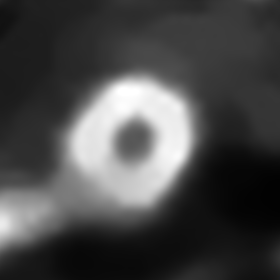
Myocardial perfusion SPECT with Tc-99m sestamibi at rest.
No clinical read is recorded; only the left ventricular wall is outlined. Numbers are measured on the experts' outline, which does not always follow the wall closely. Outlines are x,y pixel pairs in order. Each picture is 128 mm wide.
On short-axis slices the anterior wall is at the top and the septum on the left; the apex points right on the vertical and up on the horizontal long axis.
Short axis, apical third.
Wall outline [120,75,156,76,181,94,195,115,193,152,177,173,175,184,149,205,105,204,79,186,65,166,66,133,71,122,93,94]; cavity [133,124,146,128,150,140,136,152,127,153,120,147,120,135].
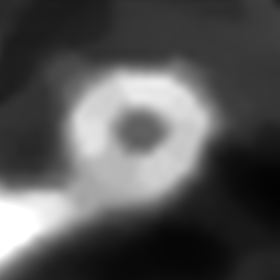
Short axis, mid-ventricle.
Wall outline [112,68,179,69,192,80,217,116,216,126,199,150,197,170,164,197,143,207,90,207,73,177,69,142,62,133,62,125,81,89]; cavity [136,112,148,114,161,126,160,135,138,154,130,151,119,134].
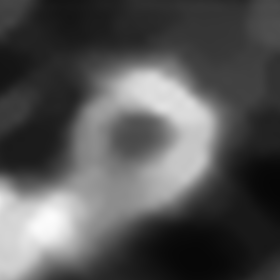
Basal short-axis slice.
Wall outline [142,62,173,63,218,115,220,135,213,145,207,172,161,209,102,209,87,198,78,170,83,112,103,92,107,80]; cavity [128,114,155,115,163,126,163,144,140,163,122,166,109,154,108,131,111,124].
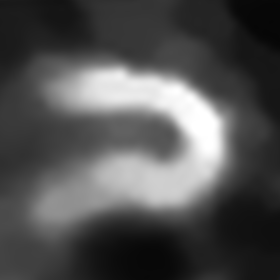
Vertical long-axis slice.
Wall outline [112,60,131,68,149,68,160,75,176,75,204,92,224,111,227,165,223,173,211,192,194,204,35,211,47,187,64,184,101,156,165,154,176,144,177,130,166,119,148,118,137,111,78,114,50,94,50,84,63,74,83,70,96,61].
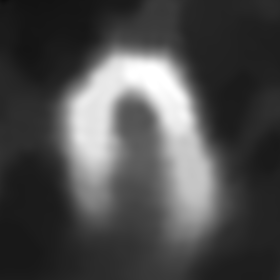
Horizontal long axis.
Wall outline [118,51,161,54,190,88,194,117,217,173,212,211,193,228,178,228,174,224,163,185,158,132,152,109,144,101,128,100,114,113,122,149,120,161,109,175,107,198,97,205,82,199,63,139,66,97].
Outlined in 3D, the left ventricular wall measures 201 mL.